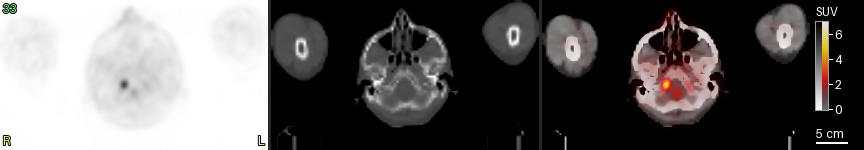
FDG PET/CT cross-sections from the top down: PET, CT and both together.
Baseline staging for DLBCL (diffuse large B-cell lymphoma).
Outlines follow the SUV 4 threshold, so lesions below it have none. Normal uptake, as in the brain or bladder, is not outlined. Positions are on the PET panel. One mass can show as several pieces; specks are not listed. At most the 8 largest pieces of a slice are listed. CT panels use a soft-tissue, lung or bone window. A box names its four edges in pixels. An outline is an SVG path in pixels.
Slice 33, face and skull base: tumour in bone, on the right, box left=123, top=83, right=127, bottom=88, SUVmax 5.5.
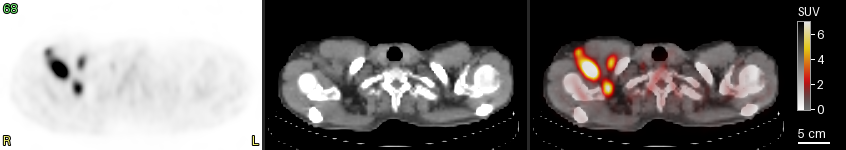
Slice 68, lower neck and thoracic inlet: tumour in the axilla, on the right, outline M48 50L50 70L64 80L70 74L67 65L62 60L51 57L49 49Z, SUVmax 15.4; on the right, box left=75, top=82, right=82, bottom=95, SUVmax 7.6; on the right, box left=77, top=60, right=85, bottom=67, SUVmax 5.6.
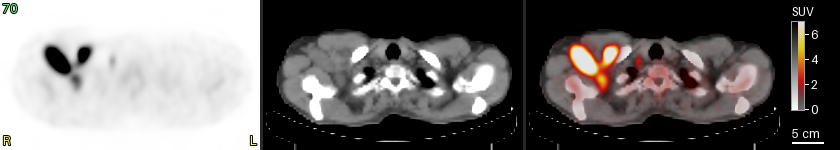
Slice 70, lower neck and thoracic inlet: tumour in the axilla, on the right, outline M48 45L45 48L47 64L56 73L69 75L73 71V66L59 47Z, SUVmax 18.4; on the right, box left=72, top=75, right=80, bottom=85, SUVmax 5.2; on the right, box left=77, top=47, right=93, bottom=65, SUVmax 19.9.
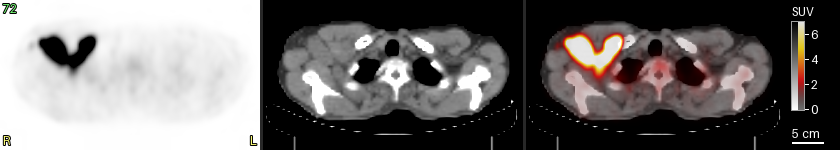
Slice 72, lower neck and thoracic inlet: tumour on the right, outline M51 35L48 38H40L43 53L61 68L66 66L71 74L95 50L94 35L83 38L73 53H69L65 43L57 35Z, SUVmax 21.4.
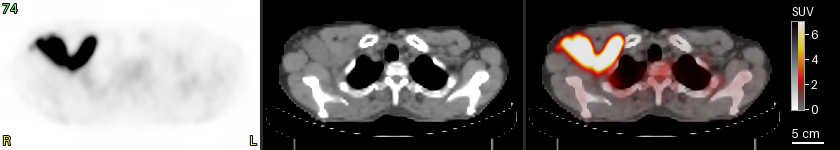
Slice 74, lower neck and thoracic inlet: tumour on the right, outline M52 35L39 37L35 41V47L59 68H66L71 73L79 70L93 56L98 44V39L94 35L86 37L73 55H69L63 39Z, SUVmax 22.3.
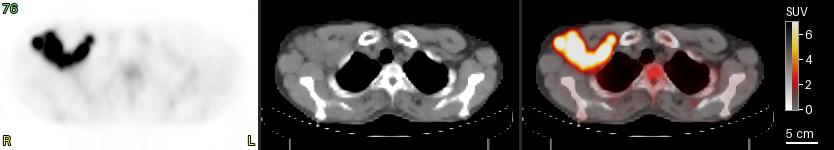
Slice 76, chest: tumour in the axilla, on the right, outline M52 30L33 38V47L49 63L64 70L83 62L88 57L93 44L92 35H88L72 52H66L58 36Z, SUVmax 17.0.
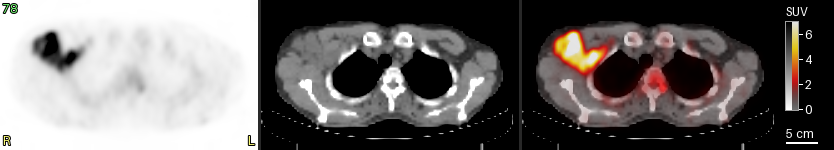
Slice 78, chest: tumour in the axilla, on the right, outline M49 32L35 41V52L58 70H65L80 57V53L71 50L64 55L60 51L58 36L54 32Z, SUVmax 14.2.
On these slices: tumour from the skull base to the chest, partly in the axilla, on the right, SUVmax 22.3.